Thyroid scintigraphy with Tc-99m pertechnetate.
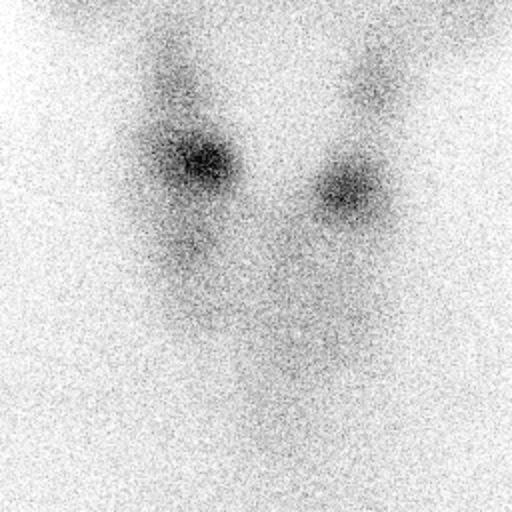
Anterior projection.
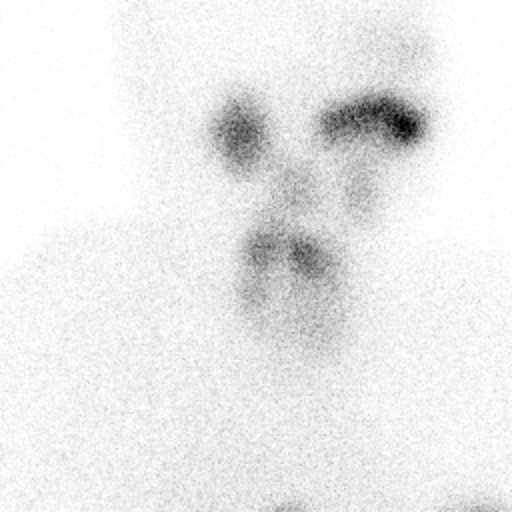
Right anterior oblique (RAO) projection.
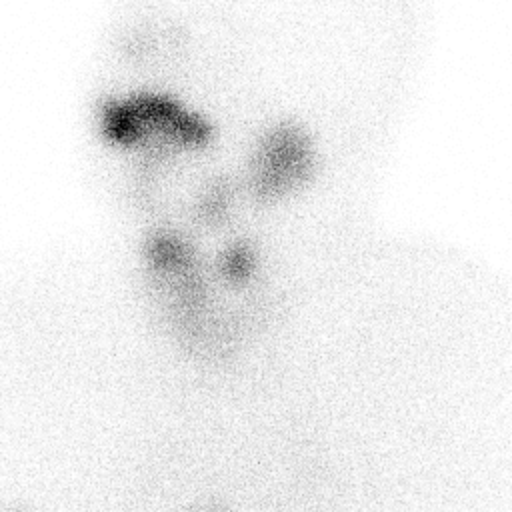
Left anterior oblique (LAO) projection.
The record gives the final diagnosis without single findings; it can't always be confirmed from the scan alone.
{"views": ["anterior", "right anterior oblique", "left anterior oblique"], "diagnosis": "multinodular goiter"}